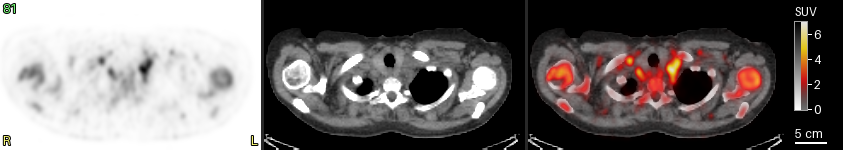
PET/CT with FDG, axial slices, top to bottom.
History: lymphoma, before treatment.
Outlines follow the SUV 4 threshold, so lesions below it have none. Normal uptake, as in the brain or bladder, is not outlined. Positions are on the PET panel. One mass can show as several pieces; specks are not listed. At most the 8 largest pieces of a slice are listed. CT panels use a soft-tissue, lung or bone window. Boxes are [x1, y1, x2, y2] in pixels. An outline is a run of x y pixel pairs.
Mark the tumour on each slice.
Slice 81, lower neck and thoracic inlet: tumour on the left, outline 147 60 140 65 140 72 144 80 145 79 150 66 152 65 152 60, SUVmax 6.9.
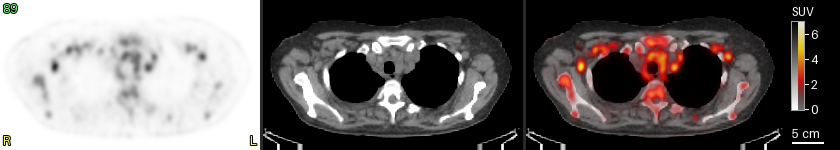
Slice 89, chest: tumour in the axilla, on the right, box [53, 63, 58, 70], SUVmax 5.9.
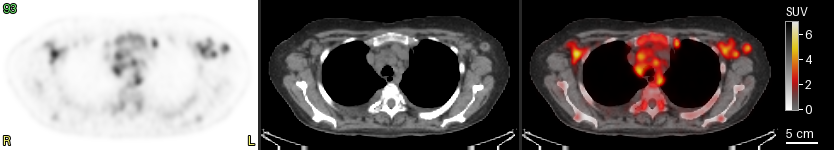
Slice 93, chest: tumour in the axilla, on the right, box [51, 50, 58, 58], SUVmax 5.6; in the mediastinum, on the right, box [114, 67, 120, 74], SUVmax 5.1.
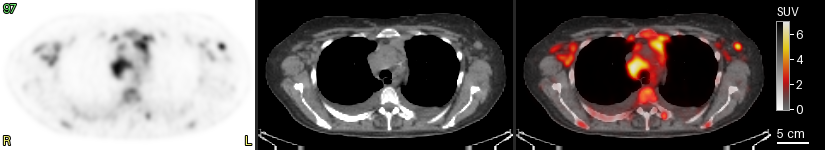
Slice 97, chest: tumour in the mediastinum, on the right, outline 120 58 111 65 113 73 117 77 120 77 127 68 132 66 127 60, SUVmax 6.8; on the left, outline 144 36 135 43 135 46 147 54 146 42 150 38, SUVmax 6.4.
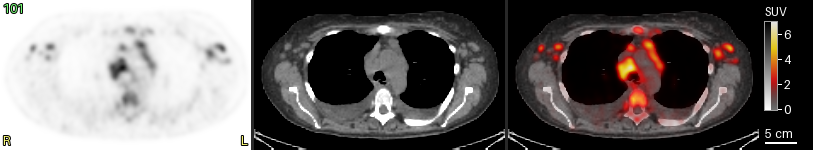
Slice 101, chest: tumour in the mediastinum, on the right, outline 120 60 115 65 111 65 111 72 113 73 113 77 116 80 121 72 126 70 125 61, SUVmax 6.6; on the left, box [138, 43, 143, 48], SUVmax 4.9.
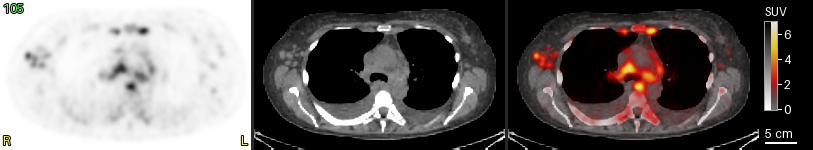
Slice 105, chest: tumour in the mediastinum, near the midline, box [114, 63, 126, 74], SUVmax 5.9; in the mediastinum, near the midline, box [126, 84, 135, 91], SUVmax 6.2.
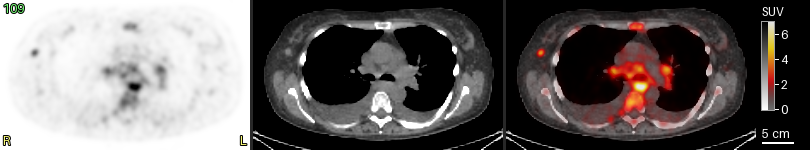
Slice 109, chest: tumour in the mediastinum, on the left, box [128, 82, 142, 92], SUVmax 7.6.
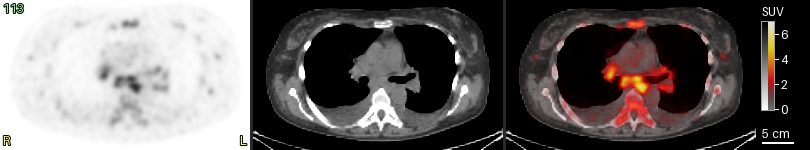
Slice 113, chest: tumour in the mediastinum, near the midline, box [116, 77, 123, 85], SUVmax 4.8; in the mediastinum, on the left, outline 128 77 127 80 130 83 130 88 134 90 134 92 139 92 140 85 135 82 135 78, SUVmax 5.9.
These slices show tumour from the thoracic inlet to the chest, mostly in the mediastinum, on both sides; the highest SUV on them is 7.6.
Histology: follicular lymphoma.